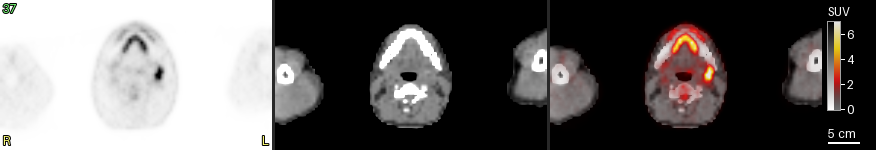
Axial 18F-FDG PET/CT slices; each shows PET in inverted grey, CT and fused PET/CT.
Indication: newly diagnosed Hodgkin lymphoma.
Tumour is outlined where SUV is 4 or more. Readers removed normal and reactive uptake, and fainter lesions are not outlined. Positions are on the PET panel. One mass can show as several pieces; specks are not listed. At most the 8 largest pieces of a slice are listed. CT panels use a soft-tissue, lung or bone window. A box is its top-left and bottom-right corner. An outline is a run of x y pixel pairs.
Slice 37, neck:
- Near the midline, outline 133 34 129 39 129 43 123 48 124 54 129 49 129 45 134 41 139 41 140 49 146 49 146 45, SUVmax 7.2
- On the left, box (155, 68), (163, 79), SUVmax 8.2
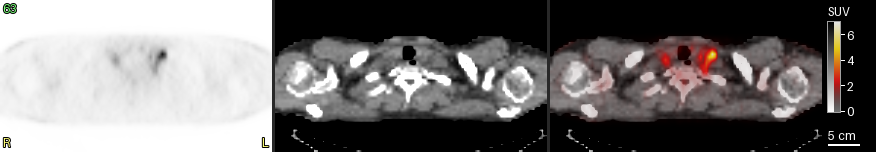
Slice 63, lower neck and thoracic inlet: tumour on the left, box (158, 53), (167, 58), SUVmax 6.6.
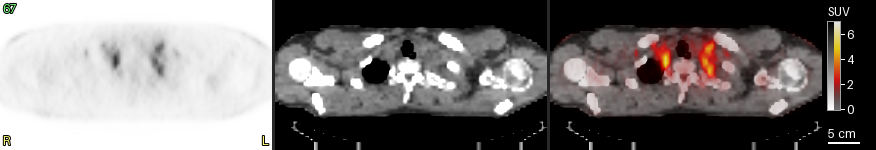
Slice 67, lower neck and thoracic inlet:
- On the right, box (114, 56), (120, 68), SUVmax 5.7
- On the left, box (152, 59), (158, 65), SUVmax 4.4
- On the left, box (155, 47), (161, 53), SUVmax 4.4
- On the left, box (158, 68), (161, 73), SUVmax 4.8
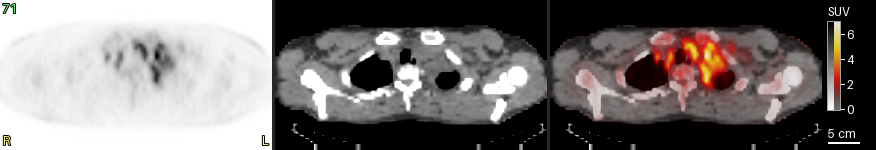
Slice 71, lower neck and thoracic inlet:
- On the right, box (120, 53), (123, 58), SUVmax 4.3
- Near the midline, box (135, 44), (149, 58), SUVmax 5.9
- On the left, box (152, 64), (161, 82), SUVmax 6.3
- On the left, outline 158 44 155 61 162 67 170 63 170 57 165 55 162 61 161 60 164 45, SUVmax 7.7
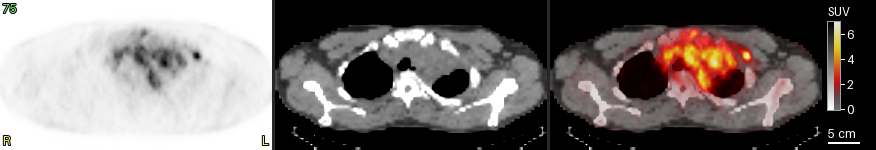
Slice 75, chest:
- In the mediastinum, on the right, box (114, 47), (129, 58), SUVmax 4.9
- In the mediastinum, on the left, outline 135 47 135 61 149 68 149 84 154 89 155 74 144 57 146 47, SUVmax 6.2
- In the mediastinum, on the left, box (152, 50), (173, 67), SUVmax 7.2
- On the left, box (175, 56), (181, 64), SUVmax 5.1
- On the left, box (193, 53), (202, 58), SUVmax 7.7
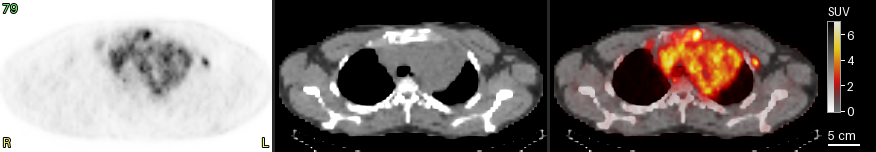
Slice 79, chest:
- In the mediastinum, mainly on the right, crossing the midline, outline 129 44 129 48 127 50 125 50 120 47 118 50 117 50 117 52 116 53 114 51 114 50 111 51 111 63 114 66 114 69 118 73 120 72 120 69 123 66 123 63 129 57 129 54 130 53 134 55 136 53 143 59 143 60 138 65 140 69 140 72 141 73 146 73 146 71 147 70 152 70 151 67 147 67 146 66 146 59 143 57 143 53 138 53 137 52 137 50 135 48 135 45 134 44, SUVmax 6.6
- In bone, on the left, box (143, 29), (152, 41), SUVmax 7.5
- On the left, box (149, 47), (152, 53), SUVmax 5.1
- In the mediastinum, on the left, box (149, 82), (161, 94), SUVmax 5.6
- On the left, outline 167 44 167 48 158 54 169 67 173 51 170 48 172 44, SUVmax 6.1
- In the mediastinum, on the left, outline 165 70 164 75 167 78 161 85 169 85 174 77 178 80 179 79 175 73, SUVmax 5.0
- On the left, outline 179 50 178 54 184 57 184 66 190 67 190 56 184 50, SUVmax 6.1
- In the axilla, on the left, box (202, 58), (208, 64), SUVmax 6.8
On these slices: tumour from the neck to the chest, partly in the mediastinum, on both sides, SUVmax 8.2.